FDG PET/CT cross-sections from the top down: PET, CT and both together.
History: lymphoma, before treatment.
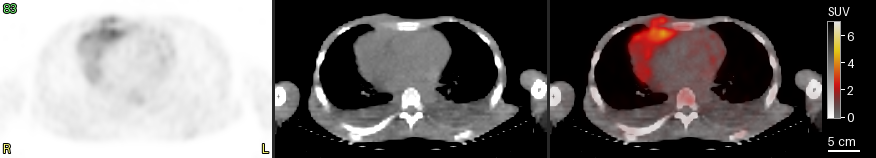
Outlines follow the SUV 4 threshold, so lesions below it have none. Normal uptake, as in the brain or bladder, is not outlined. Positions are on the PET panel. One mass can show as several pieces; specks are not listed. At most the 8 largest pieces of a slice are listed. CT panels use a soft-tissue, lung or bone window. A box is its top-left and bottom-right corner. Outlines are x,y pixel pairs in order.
Slice 83, chest: tumour on the right, box (110, 30), (115, 35), SUVmax 4.3.
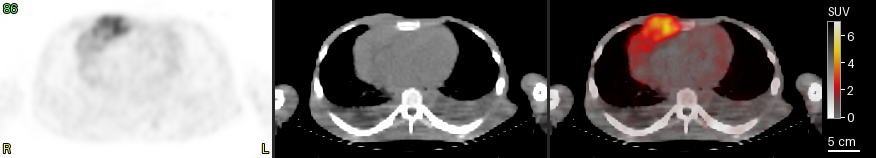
Slice 86, chest: tumour on the right, outline [105,18,102,22,105,25,112,24,112,32,115,35,122,30,119,20], SUVmax 5.0.
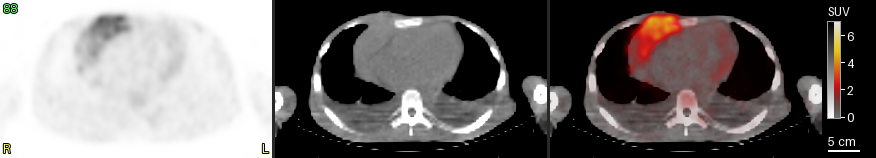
Slice 88, diaphragm:
- On the right, box (97, 18), (110, 25), SUVmax 4.5
- On the right, box (115, 18), (122, 23), SUVmax 4.6
- On the right, box (115, 25), (120, 30), SUVmax 4.1
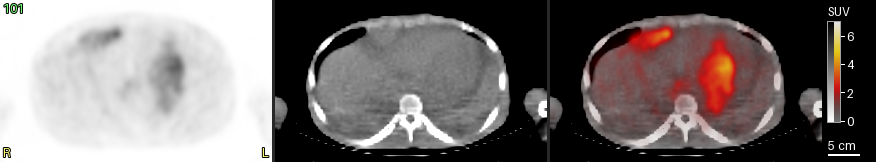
Slice 101, diaphragm: tumour on the left, box (170, 60), (180, 72), SUVmax 4.4.
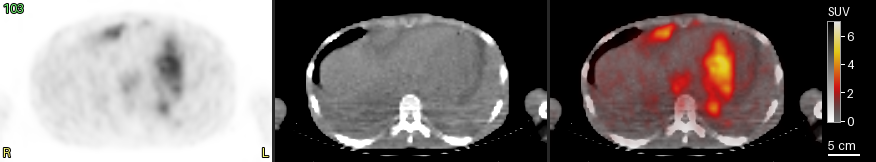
Slice 103, abdomen: tumour on the left, outline [168,51,162,58,165,63,159,70,167,77,179,77,180,61], SUVmax 5.3.
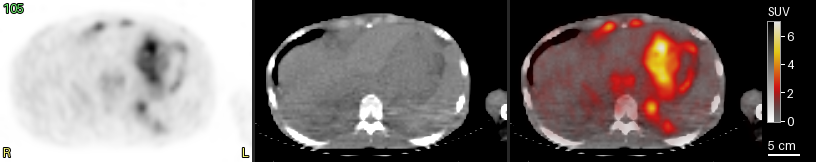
Slice 105, abdomen: tumour on the left, outline [145,40,140,60,137,63,147,79,156,85,160,81,157,73,157,43,154,40], SUVmax 7.0.
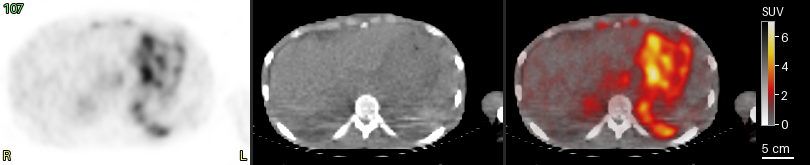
Slice 107, abdomen:
- On the left, outline [143,35,140,53,142,84,151,83,160,87,162,83,155,78,155,73,148,62,153,54,155,41,149,35], SUVmax 6.5
- On the left, box (155, 55), (165, 68), SUVmax 5.1
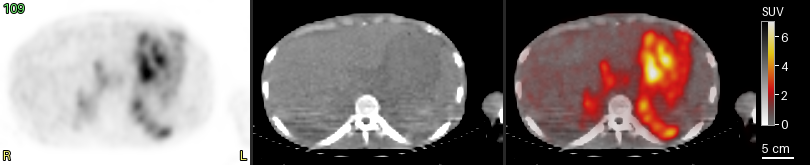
Slice 109, abdomen:
- On the left, outline [141,52,138,55,140,59,140,82,149,83,158,76,158,71,150,63,150,58], SUVmax 7.4
- On the left, box (140, 35), (145, 45), SUVmax 4.4
- On the left, box (152, 45), (168, 68), SUVmax 6.6
These slices show tumour from the chest to the abdomen, on both sides; the highest SUV on them is 7.4.
Tissue diagnosis: Hodgkin lymphoma.